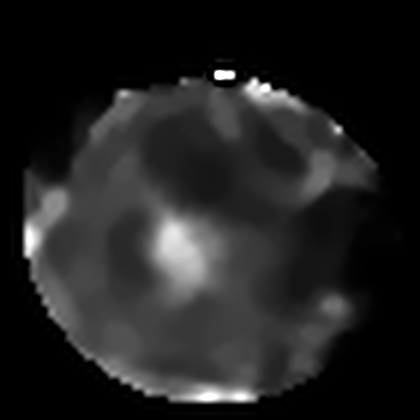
Myocardial perfusion SPECT with Tc-99m sestamibi.
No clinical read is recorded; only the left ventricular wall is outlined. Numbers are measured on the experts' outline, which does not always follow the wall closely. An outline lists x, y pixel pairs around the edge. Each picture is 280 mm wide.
The front of the chest is at the top and the patient's left on the right.
Transaxial slice 1 of 6, from the top down, 12 mm apart.
Wall outline [169, 218, 185, 224, 197, 243, 197, 260, 184, 273, 168, 267, 156, 248, 156, 231].
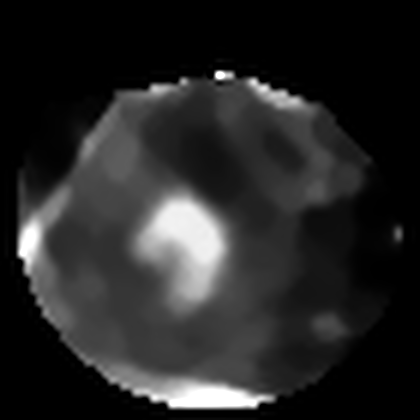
Slice 2.
Wall outline [187, 194, 213, 216, 221, 231, 221, 254, 200, 287, 186, 278, 177, 252, 154, 251, 150, 247, 151, 212, 171, 198].
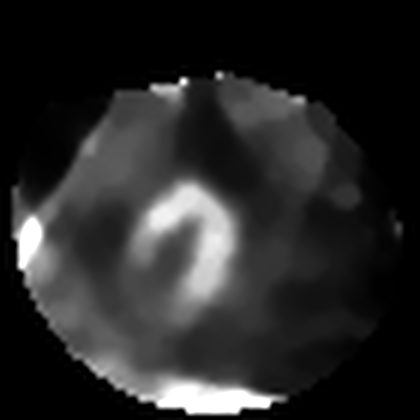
Slice 3.
Wall outline [177, 186, 200, 186, 227, 207, 227, 218, 233, 225, 233, 248, 211, 287, 196, 287, 192, 283, 192, 267, 204, 242, 195, 222, 183, 221, 170, 233, 154, 233, 150, 229, 150, 207].
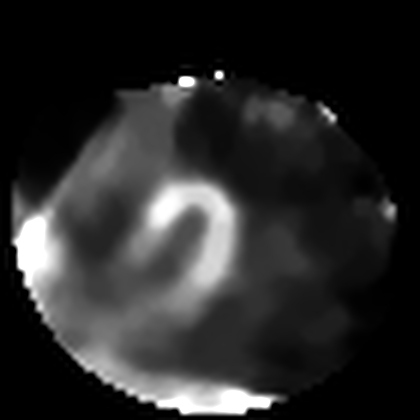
Slice 4.
Wall outline [165, 186, 212, 186, 233, 207, 233, 248, 227, 255, 227, 266, 212, 281, 199, 285, 192, 278, 210, 236, 210, 219, 197, 205, 188, 204, 183, 215, 164, 233, 150, 229, 150, 201].
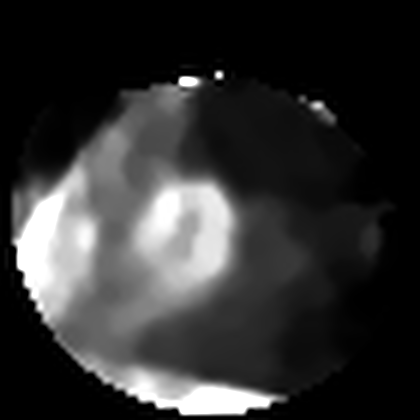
Slice 5.
Wall outline [165, 186, 217, 186, 233, 213, 233, 224, 227, 231, 227, 266, 212, 281, 201, 281, 194, 287, 165, 287, 154, 270, 138, 259, 138, 225, 150, 212, 152, 198]; cavity [187, 218, 191, 220, 191, 253, 177, 257, 168, 243].
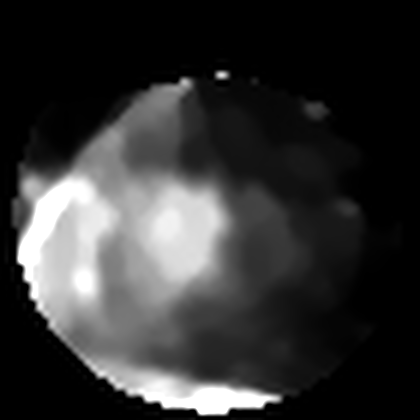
Slice 6.
Wall outline [172, 192, 211, 192, 227, 219, 215, 249, 215, 266, 182, 287, 168, 285, 160, 270, 140, 250, 144, 237, 138, 230, 139, 224, 153, 221, 151, 206, 165, 203].
Volume of the experts' 3D outline of the wall: 152 mL.